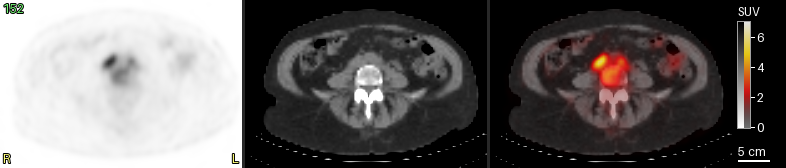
Axial 18F-FDG PET/CT slices; each shows PET in inverted grey, CT and fused PET/CT.
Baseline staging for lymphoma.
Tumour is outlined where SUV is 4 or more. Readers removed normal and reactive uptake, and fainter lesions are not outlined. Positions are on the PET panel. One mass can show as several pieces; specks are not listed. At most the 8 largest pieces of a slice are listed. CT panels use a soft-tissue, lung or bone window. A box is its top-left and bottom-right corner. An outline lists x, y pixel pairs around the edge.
Slice 152, abdomen: tumour on the right, box (105, 58), (115, 68), SUVmax 5.8.
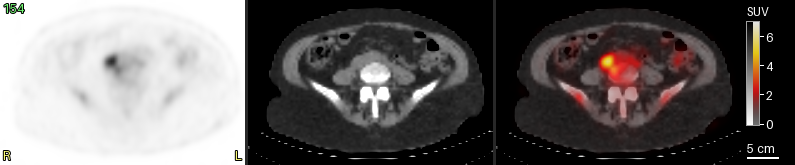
Slice 154, pelvis: tumour on the right, box (107, 57), (118, 68), SUVmax 5.9.
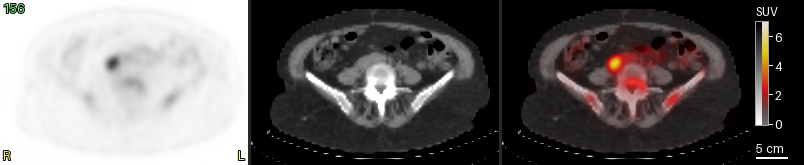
Slice 156, pelvis: tumour on the right, box (108, 58), (118, 68), SUVmax 5.3.
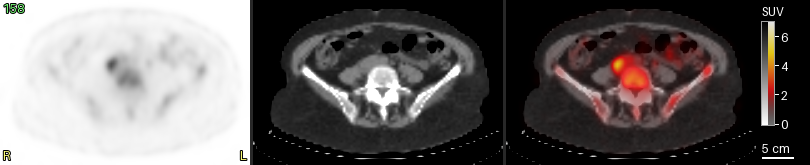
Slice 158, pelvis: tumour on the right, box (110, 60), (115, 68), SUVmax 4.8.
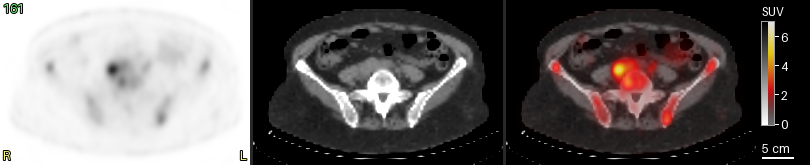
Slice 161, pelvis: tumour on the right, box (107, 65), (118, 75), SUVmax 5.9.
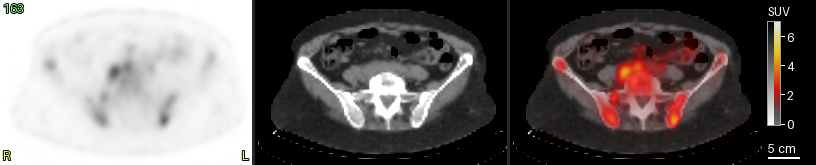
Slice 163, pelvis:
- On the right, box (112, 70), (117, 75), SUVmax 4.5
- On the left, box (162, 118), (165, 122), SUVmax 4.2
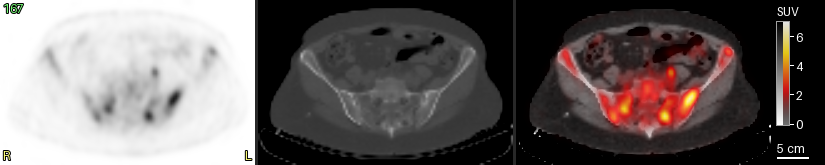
Slice 167, pelvis:
- On the right, box (105, 105), (112, 112), SUVmax 4.9
- On the left, box (145, 110), (153, 120), SUVmax 5.8
- In bone, on the left, outline [174, 92, 166, 101, 169, 109, 181, 97, 179, 92], SUVmax 6.3
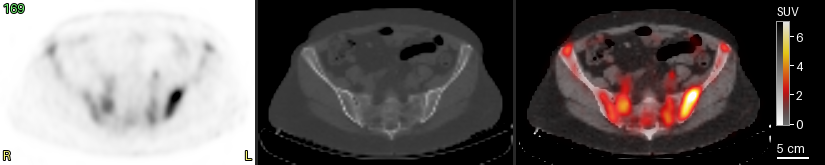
Slice 169, pelvis:
- On the right, box (105, 103), (110, 110), SUVmax 4.1
- In bone, on the left, outline [176, 90, 167, 101, 166, 115, 173, 114, 183, 96, 182, 90], SUVmax 9.4
On these slices: tumour from the abdomen to the pelvis, partly in bone, on both sides, SUVmax 9.4.
Histology: follicular lymphoma.